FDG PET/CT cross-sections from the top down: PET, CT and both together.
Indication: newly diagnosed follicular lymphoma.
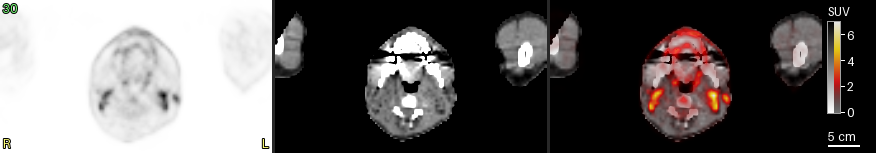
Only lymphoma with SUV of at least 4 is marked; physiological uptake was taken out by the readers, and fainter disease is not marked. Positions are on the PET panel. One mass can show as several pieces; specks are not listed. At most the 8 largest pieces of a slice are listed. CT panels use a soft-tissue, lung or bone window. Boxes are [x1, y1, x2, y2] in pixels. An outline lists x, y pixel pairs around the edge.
{"slice": 30, "level": "neck", "tumour": [{"place": "on the left", "box": [160, 92, 168, 110], "suv_max": 7.3}]}
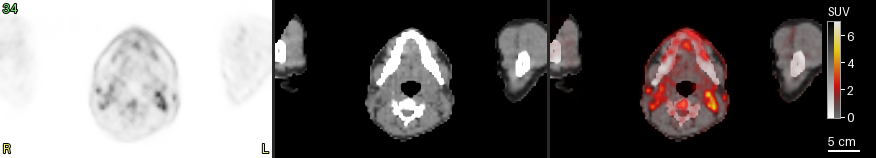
{"slice": 34, "level": "neck", "tumour": [{"place": "on the left", "box": [155, 92, 165, 109], "suv_max": 5.5}]}
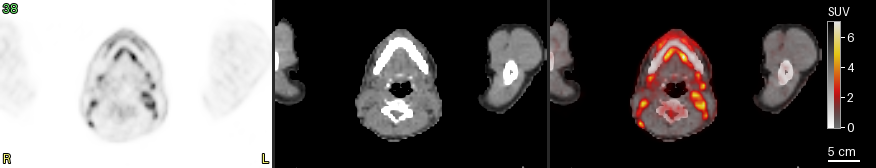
{"slice": 38, "level": "neck", "tumour": [{"place": "on the left", "box": [142, 92, 150, 97], "suv_max": 5.4}, {"place": "on the left", "box": [145, 102, 155, 109], "suv_max": 5.8}]}
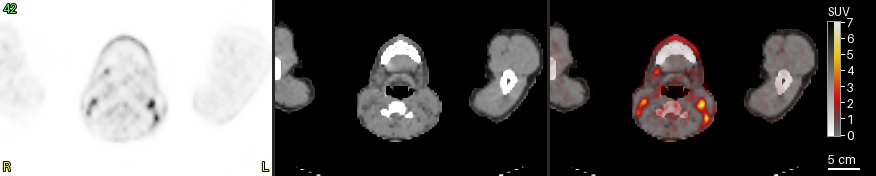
{"slice": 42, "level": "neck", "tumour": [{"place": "on the left", "box": [148, 100, 155, 107], "suv_max": 6.7}, {"place": "on the left", "box": [155, 115, 158, 122], "suv_max": 6.3}]}
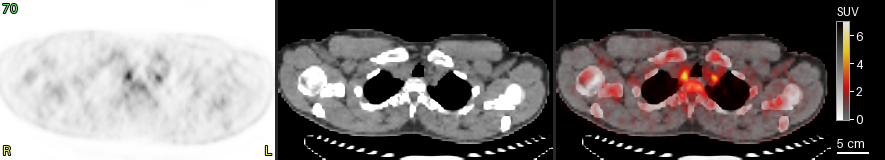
{"slice": 70, "level": "lower neck and thoracic inlet", "tumour": [{"place": "on the right", "box": [125, 71, 132, 79], "suv_max": 6.2}]}
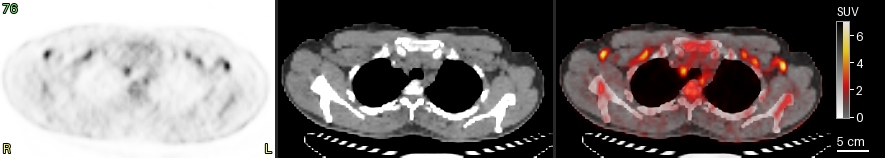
{"slice": 76, "level": "chest", "tumour": [{"place": "in the axilla, on the right", "box": [43, 51, 51, 58], "suv_max": 6.9}, {"place": "in the mediastinum, on the right", "box": [125, 69, 130, 74], "suv_max": 5.4}, {"place": "in the axilla, on the left", "box": [224, 61, 229, 69], "suv_max": 6.9}]}
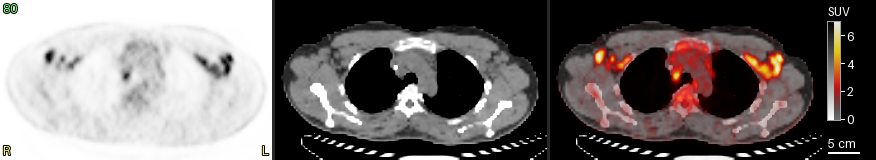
{"slice": 80, "level": "chest", "tumour": [{"place": "in the axilla, on the right", "box": [46, 51, 53, 63], "suv_max": 7.4}, {"place": "in the mediastinum, on the right", "box": [125, 74, 129, 79], "suv_max": 6.4}, {"place": "in the axilla, on the left", "outline": [196, 56, 196, 58, 204, 66, 206, 67, 206, 68, 209, 71, 212, 71, 216, 75, 216, 76, 221, 76, 221, 74, 219, 72, 219, 67, 218, 66, 212, 66, 209, 69, 208, 68, 208, 66, 206, 65, 206, 59, 205, 58, 202, 58, 200, 56], "suv_max": 6.9}, {"place": "in the axilla, on the left", "outline": [227, 52, 225, 58, 220, 59, 224, 65, 224, 77, 231, 71, 231, 63, 235, 60], "suv_max": 8.8}]}
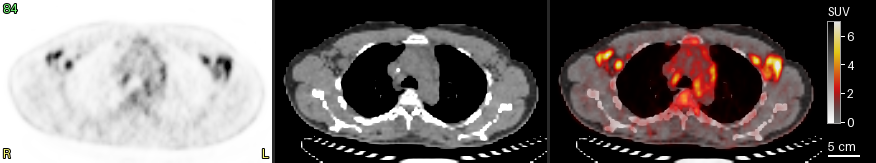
{"slice": 84, "level": "chest", "tumour": [{"place": "in the axilla, on the right", "box": [46, 51, 61, 64], "suv_max": 7.5}, {"place": "in the axilla, on the left", "box": [203, 56, 208, 64], "suv_max": 6.2}, {"place": "in the axilla, on the left", "outline": [220, 56, 216, 59, 216, 66, 222, 64, 226, 76, 229, 76, 231, 59, 223, 59], "suv_max": 8.8}]}
These slices show tumour from the neck to the chest, mostly in the axilla, on both sides; the highest SUV on them is 8.8.